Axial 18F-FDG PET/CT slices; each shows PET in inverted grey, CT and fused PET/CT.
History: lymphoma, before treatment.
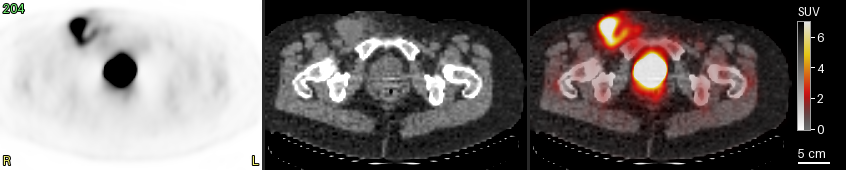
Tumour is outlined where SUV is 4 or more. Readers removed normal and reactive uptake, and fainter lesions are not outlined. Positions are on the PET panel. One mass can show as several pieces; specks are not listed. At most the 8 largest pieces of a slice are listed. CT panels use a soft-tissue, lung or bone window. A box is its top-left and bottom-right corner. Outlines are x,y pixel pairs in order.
Slice 204, pelvis: tumour in the groin or lower iliac region, on the right, outline [76,17,70,20,70,32,78,45,87,45,97,35,97,30,89,37,86,37,85,29,90,21,86,17], SUVmax 15.4.
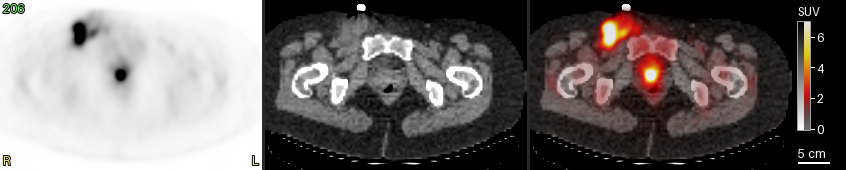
Slice 206, pelvis: tumour in the groin or lower iliac region, on the right, outline [81,19,72,26,72,41,77,47,84,45,88,38,97,35,97,30,89,30], SUVmax 12.7.
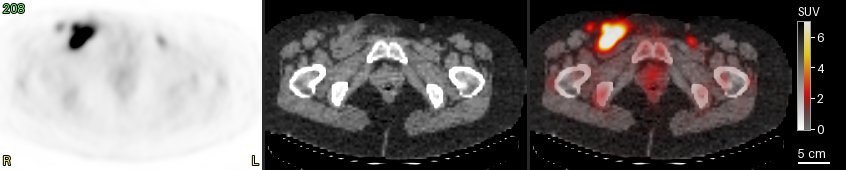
Slice 208, pelvis: tumour in the groin or lower iliac region, on the right, outline [75,23,72,26,70,50,79,50,95,34,94,25], SUVmax 16.3.
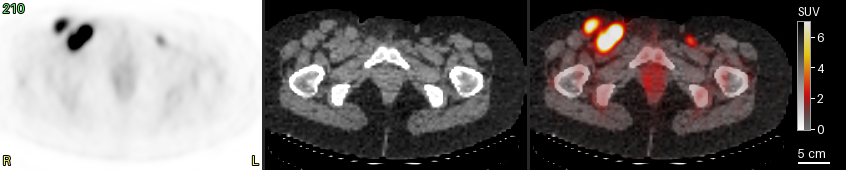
Slice 210, pelvis: tumour in the groin or lower iliac region, on the right, box (55, 20), (67, 33), SUVmax 8.1; in the groin or lower iliac region, on the right, outline [80,25,76,32,70,33,67,39,67,46,73,53,92,37,92,25], SUVmax 17.8.
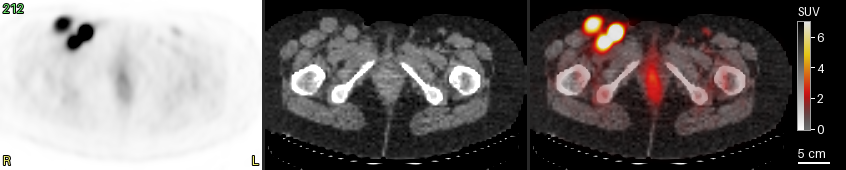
Slice 212, pelvis: tumour in the groin or lower iliac region, on the right, box (55, 17), (72, 33), SUVmax 8.2; in the groin or lower iliac region, on the right, outline [85,23,77,28,76,35,70,35,67,39,68,50,77,50,83,43,92,40,95,28], SUVmax 18.2.
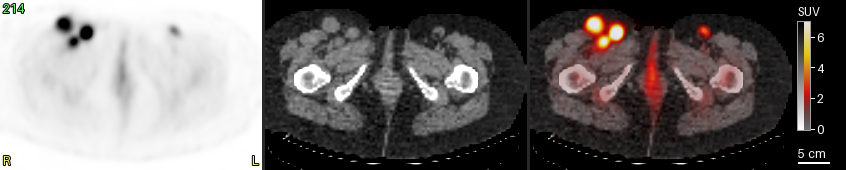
Slice 214, thighs: tumour in the groin or lower iliac region, on the right, box (57, 17), (72, 33), SUVmax 9.2; in the groin or lower iliac region, on the right, outline [83,25,76,37,71,37,67,41,71,48,76,48,81,40,89,40,92,37,92,28,89,25], SUVmax 15.6.
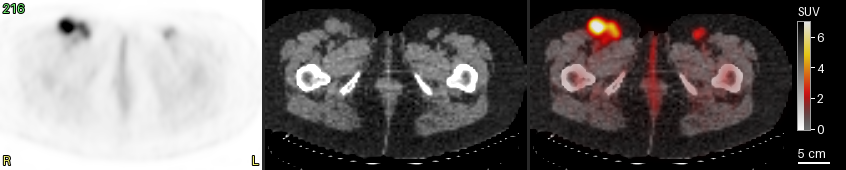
Slice 216, thighs: tumour in the groin or lower iliac region, on the right, box (60, 20), (87, 35), SUVmax 8.8.
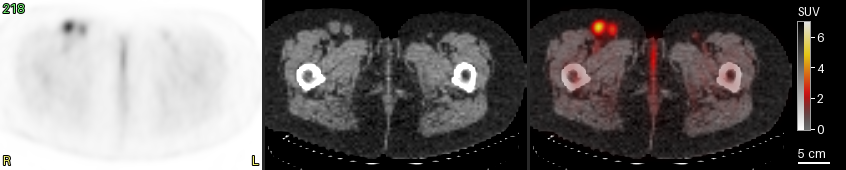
Slice 218, thighs: tumour in the groin or lower iliac region, on the right, box (65, 23), (72, 30), SUVmax 5.4.
These slices show tumour from the pelvis to the thighs, in the groin or lower iliac region, on the right; the highest SUV on them is 18.2.
Tissue diagnosis: follicular lymphoma.